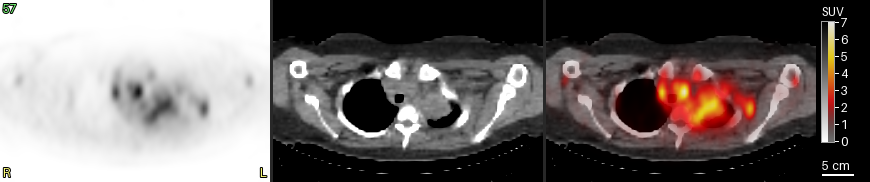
PET/CT with FDG, axial slices, top to bottom.
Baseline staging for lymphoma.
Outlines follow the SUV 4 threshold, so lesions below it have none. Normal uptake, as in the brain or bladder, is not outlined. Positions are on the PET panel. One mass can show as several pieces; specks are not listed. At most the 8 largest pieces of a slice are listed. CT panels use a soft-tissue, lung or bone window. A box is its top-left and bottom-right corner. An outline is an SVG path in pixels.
Slice 57, chest: tumour in the mediastinum, on the right, box (112, 87), (118, 97), SUVmax 5.2; in the mediastinum, near the midline, box (132, 85), (143, 100), SUVmax 6.6; in the mediastinum, on the left, outline M168 96L166 100L157 101L155 108L147 116L148 122H155L159 115L172 110L173 101Z, SUVmax 5.4; in the axilla, on the left, box (202, 105), (207, 112), SUVmax 4.7.
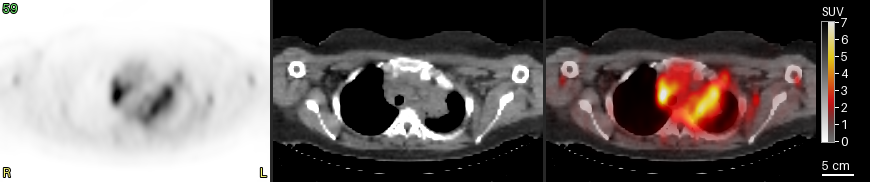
Slice 59, chest: tumour in the mediastinum, on the right, outline M115 79L112 84V101L119 106L131 85V84L124 87Z, SUVmax 8.1; in the mediastinum, on the left, outline M163 87L152 101L147 114L142 116L145 122L157 117L173 101L172 87Z, SUVmax 6.2.
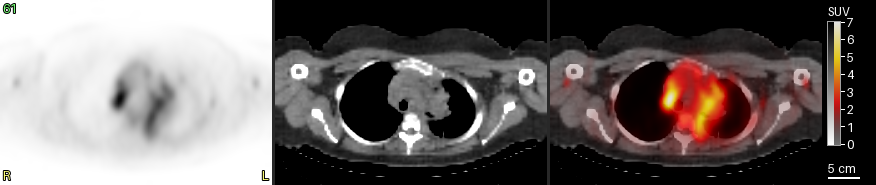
Slice 61, chest: tumour in the mediastinum, on the right, outline M120 82V88L112 102L118 111L127 100V88Z, SUVmax 6.9; in the mediastinum, on the left, outline M165 87L164 97L152 98V109L147 116V133L152 130L157 114L165 107L167 99L170 97L166 87Z, SUVmax 5.3.
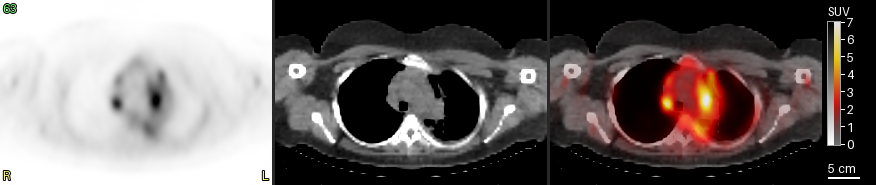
Slice 63, chest: tumour in the mediastinum, on the right, box (112, 97), (122, 110), SUVmax 6.3; in the mediastinum, on the left, box (145, 125), (152, 133), SUVmax 4.3; in the mediastinum, on the left, box (150, 75), (162, 113), SUVmax 7.9.
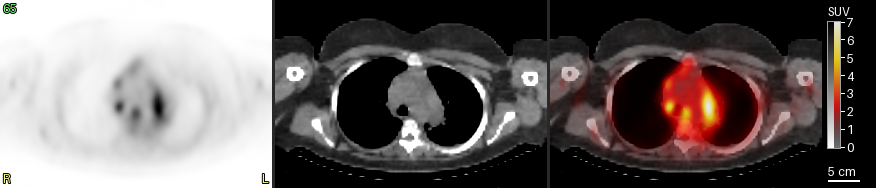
Slice 65, chest: tumour in the mediastinum, on the right, box (115, 103), (122, 113), SUVmax 5.6; in the mediastinum, near the midline, box (132, 108), (140, 120), SUVmax 4.9; in the mediastinum, on the left, box (152, 93), (165, 123), SUVmax 7.4.
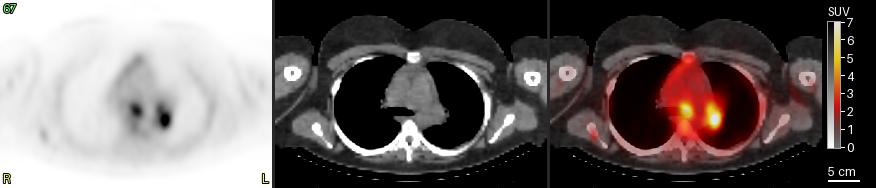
Slice 67, chest: tumour in the mediastinum, near the midline, box (130, 103), (142, 118), SUVmax 6.6; on the left, box (157, 105), (172, 128), SUVmax 9.0.
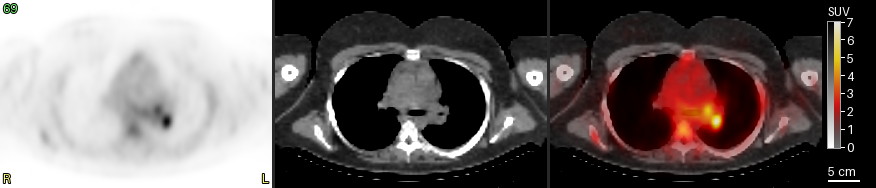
Slice 69, chest: tumour on the left, outline M159 104L155 108V115L162 122L163 128H169L172 118L162 111Z, SUVmax 7.0.
These slices show tumour at the level of the chest, mostly in the mediastinum, on both sides; the highest SUV on them is 9.0.
Tissue diagnosis: Hodgkin lymphoma.